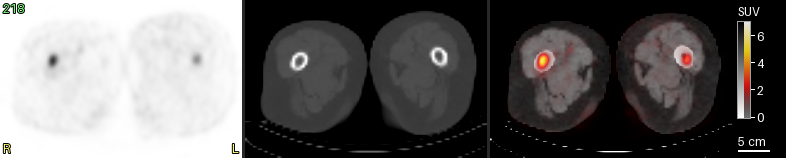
FDG PET/CT cross-sections from the top down: PET, CT and both together.
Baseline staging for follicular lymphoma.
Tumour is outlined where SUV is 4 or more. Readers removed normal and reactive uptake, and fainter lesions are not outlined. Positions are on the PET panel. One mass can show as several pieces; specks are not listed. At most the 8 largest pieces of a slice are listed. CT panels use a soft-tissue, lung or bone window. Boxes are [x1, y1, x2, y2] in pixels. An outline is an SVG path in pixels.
Slice 218, thighs: tumour in bone, on the right, box [50, 58, 55, 65], SUVmax 5.6.
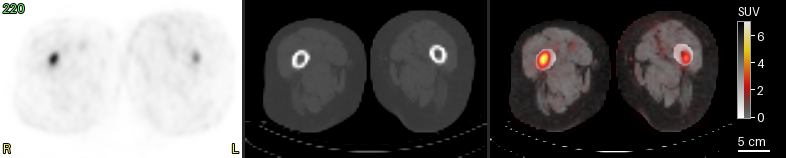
Slice 220, thighs: tumour in bone, on the right, box [50, 55, 57, 65], SUVmax 6.5.
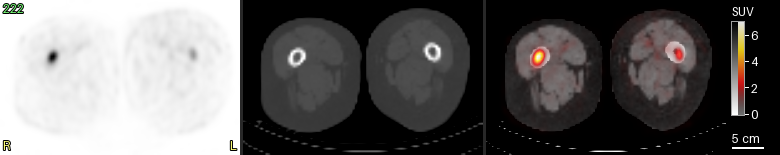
Slice 222, thighs: tumour in bone, on the right, box [48, 52, 58, 63], SUVmax 7.1.
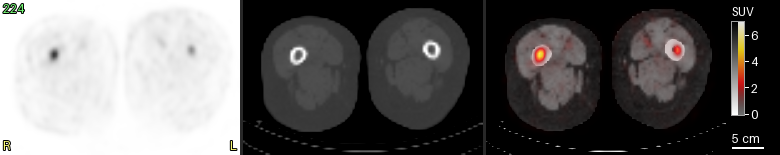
Slice 224, thighs: tumour in bone, on the right, box [52, 50, 58, 58], SUVmax 5.6.
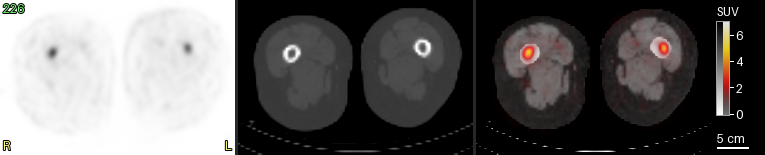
Slice 226, thighs: tumour in bone, on the right, box [50, 50, 55, 55], SUVmax 4.7.
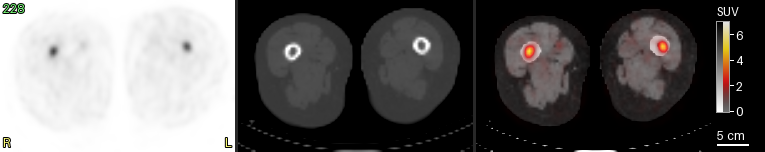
Slice 228, thighs: tumour in bone, on the right, box [50, 47, 55, 55], SUVmax 5.3.
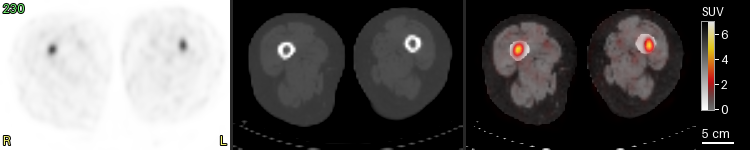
Slice 230, thighs: tumour in bone, on the right, box [50, 47, 55, 53], SUVmax 4.9.
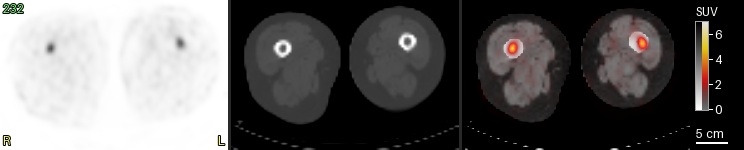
Slice 232, thighs: tumour in bone, on the right, box [48, 45, 53, 50], SUVmax 4.9.
On these slices: tumour at the level of the thighs, in bone, on the right, SUVmax 7.1.